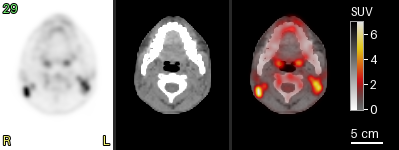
FDG PET/CT cross-sections from the top down: PET, CT and both together.
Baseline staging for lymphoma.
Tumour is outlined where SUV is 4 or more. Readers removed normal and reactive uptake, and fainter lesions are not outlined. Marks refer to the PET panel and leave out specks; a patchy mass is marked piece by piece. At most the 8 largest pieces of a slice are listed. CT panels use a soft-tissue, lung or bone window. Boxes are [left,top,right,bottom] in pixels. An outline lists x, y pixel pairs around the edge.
Slice 29, neck:
- On the right, box [24,87,29,96], SUVmax 7.2
- On the left, box [81,81,89,91], SUVmax 5.6
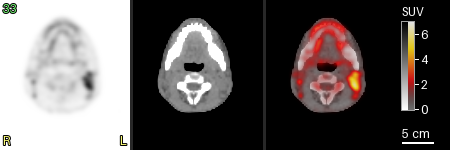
Slice 33, neck: tumour on the left, box [84,74,92,89], SUVmax 6.1.
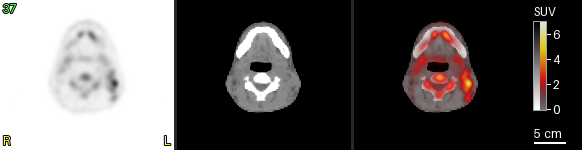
Slice 37, neck: tumour on the left, box [113,80,118,87], SUVmax 5.6.
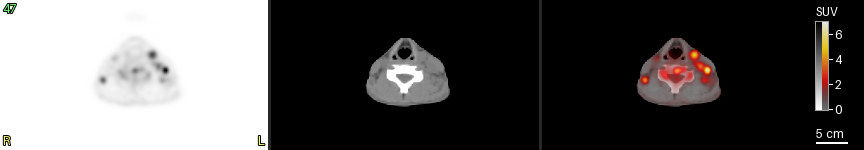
Slice 47, neck: tumour on the left, box [150,53,155,58], SUVmax 5.1.
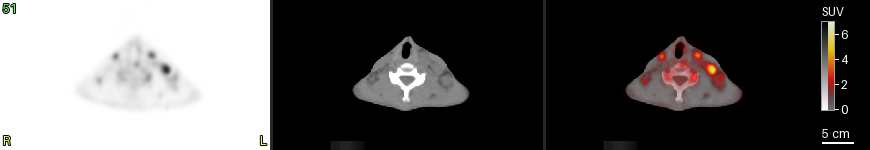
Slice 51, neck: tumour on the left, box [162,65,169,74], SUVmax 6.0.
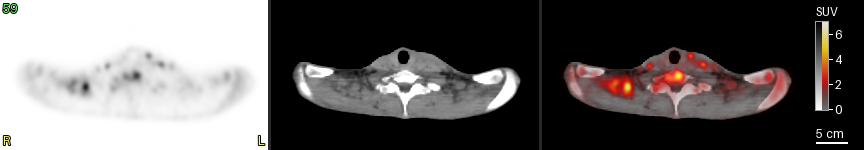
Slice 59, lower neck and thoracic inlet:
- On the right, box [82,84,89,91], SUVmax 6.3
- In bone, near the midline, box [133,72,140,79], SUVmax 5.3
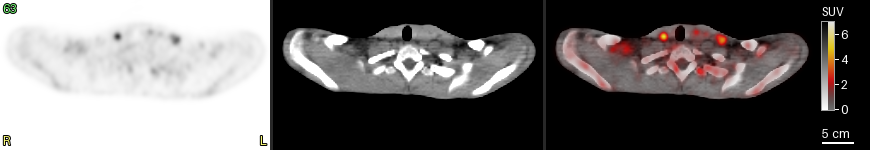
Slice 63, lower neck and thoracic inlet: tumour on the right, box [116,34,120,39], SUVmax 5.5.
On these slices: tumour from the neck to the thoracic inlet, on both sides, SUVmax 7.2.
Tissue diagnosis: Hodgkin lymphoma.